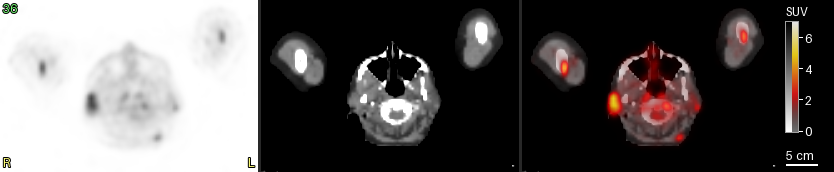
FDG PET/CT cross-sections from the top down: PET, CT and both together.
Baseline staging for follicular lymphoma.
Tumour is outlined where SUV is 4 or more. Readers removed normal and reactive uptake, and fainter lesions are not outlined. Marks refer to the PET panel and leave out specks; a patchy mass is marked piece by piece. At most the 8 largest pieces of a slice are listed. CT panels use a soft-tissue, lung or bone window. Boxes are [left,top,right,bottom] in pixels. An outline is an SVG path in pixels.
Slice 36, neck: tumour on the right, box [88,95,95,110], SUVmax 5.1.
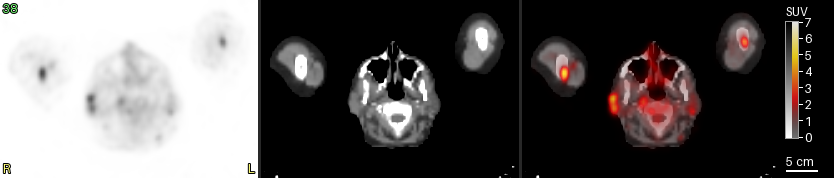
Slice 38, neck: tumour on the right, box [88,95,93,100], SUVmax 4.6.
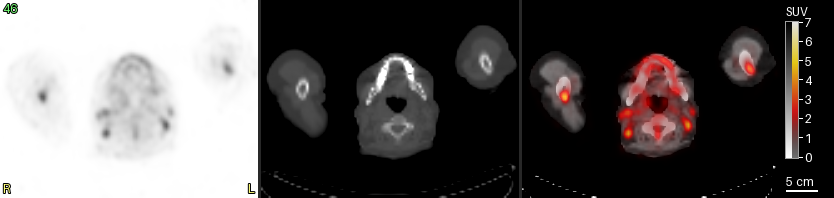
Slice 46, neck: tumour in bone, on the right, box [40,95,45,100], SUVmax 4.4.
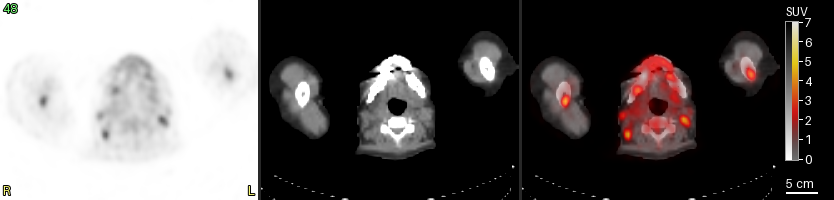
Slice 48, neck: tumour on the right, box [105,133,108,137], SUVmax 4.3; on the left, box [160,118,165,123], SUVmax 4.3.
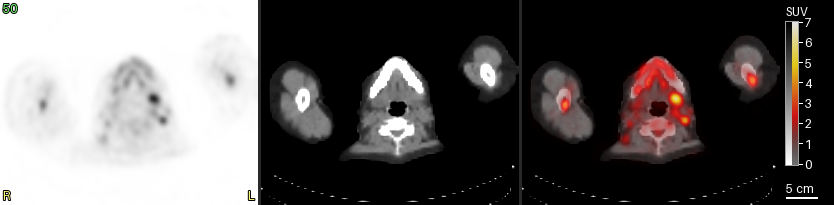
Slice 50, neck: tumour on the left, box [150,95,158,103], SUVmax 6.3; on the left, box [160,117,165,123], SUVmax 4.4.
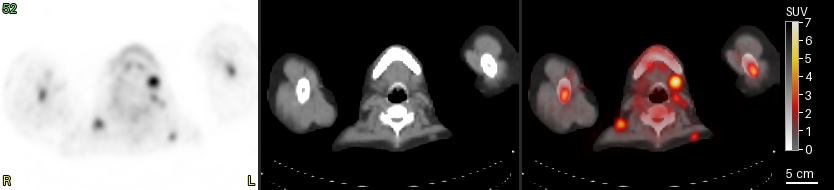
Slice 52, neck: tumour on the left, box [148,77,158,88], SUVmax 7.4.
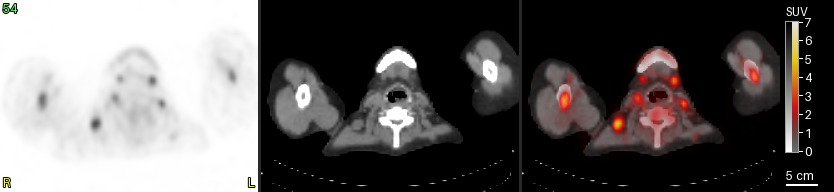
Slice 54, neck: tumour on the right, box [93,120,100,127], SUVmax 4.9.
These slices show tumour at the level of the neck, on both sides; the highest SUV on them is 7.4.